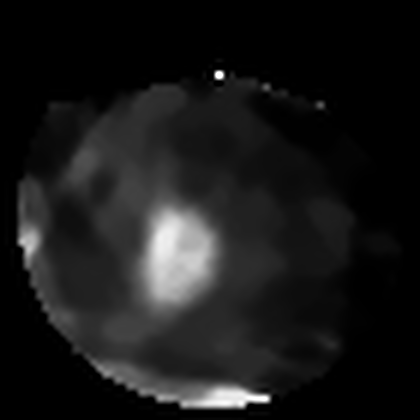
Myocardial perfusion SPECT with Tc-99m sestamibi at rest.
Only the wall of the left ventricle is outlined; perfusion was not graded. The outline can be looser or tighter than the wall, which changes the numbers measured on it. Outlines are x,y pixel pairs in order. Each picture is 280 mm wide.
The front of the chest is at the top and the patient's left on the right.
Transaxial slice 1 of 6, from the top down, 12 mm apart.
Wall outline [165,204,188,210,215,237,215,260,209,267,209,278,191,297,176,305,159,305,144,290,144,243,150,236,150,219].
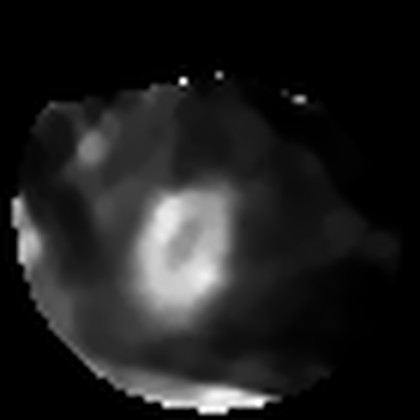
Slice 2.
Wall outline [165,192,218,192,227,201,227,254,221,261,227,278,194,311,150,309,138,290,138,273,132,266,132,249,144,230,144,219].
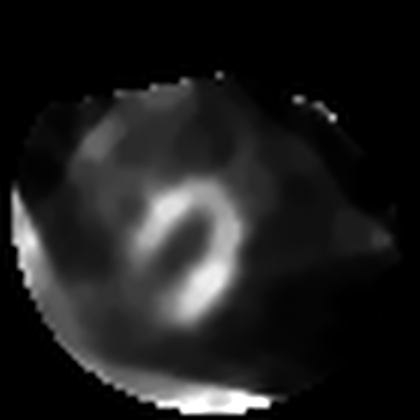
Slice 3.
Wall outline [189,180,206,180,225,192,239,219,239,242,233,249,233,278,219,299,200,317,177,323,168,314,168,297,210,248,209,212,192,211,152,251,134,250,132,237,144,224,151,194,165,186,182,186].
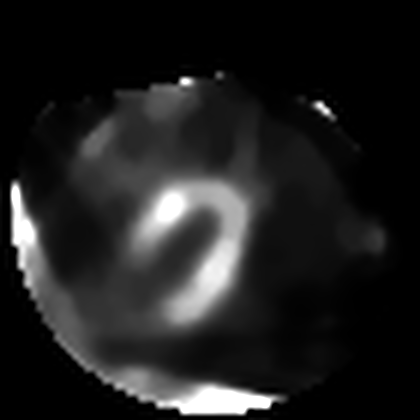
Slice 4.
Wall outline [171,180,224,180,245,201,245,236,239,243,239,266,233,273,233,284,203,315,188,323,170,322,168,303,192,278,198,261,222,230,222,219,209,205,201,203,173,231,152,245,134,244,132,231,150,195].
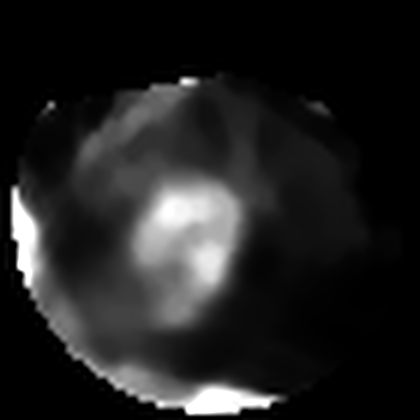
Slice 5.
Wall outline [201,180,212,180,237,198,239,230,233,237,233,254,219,287,178,317,174,303,180,296,179,266,171,263,164,269,147,269,132,248,132,237,156,188,194,186].
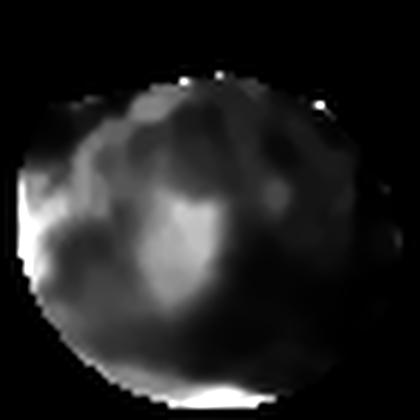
Slice 6.
Wall outline [160,192,212,198,221,207,221,236,215,243,209,272,191,291,176,299,159,299,152,293,150,279,138,260,138,249,156,212,156,196].
Volume of the experts' 3D outline of the wall: 251 mL.